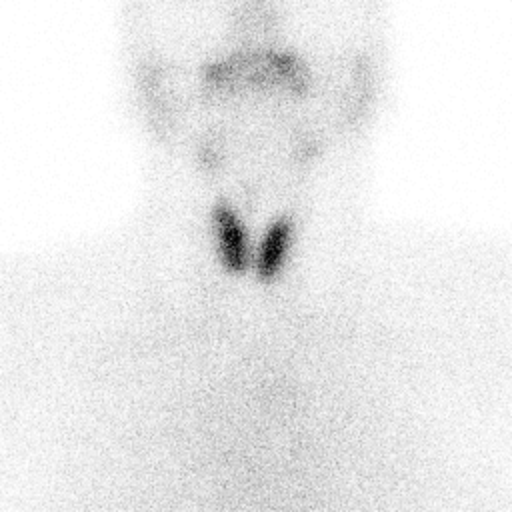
Anterior view.
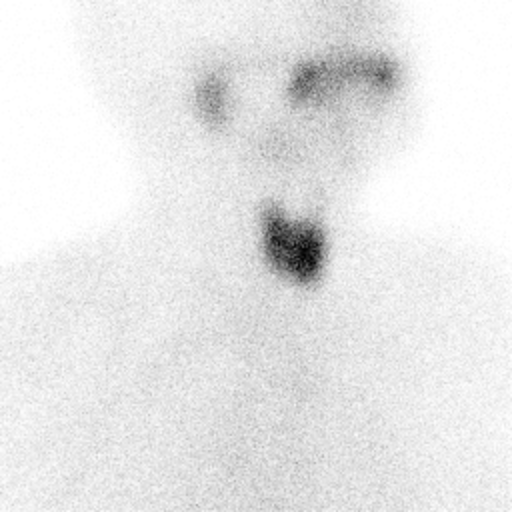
Right anterior oblique view.
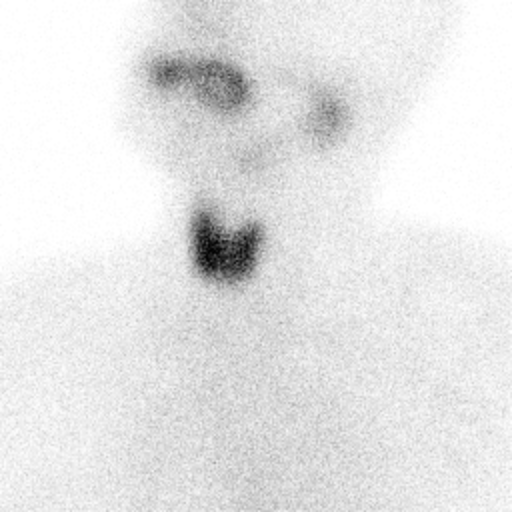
Left anterior oblique view.
Thyroid scintigraphy with Tc-99m pertechnetate.
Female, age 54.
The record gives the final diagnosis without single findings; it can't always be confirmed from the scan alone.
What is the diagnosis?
Diffuse goiter.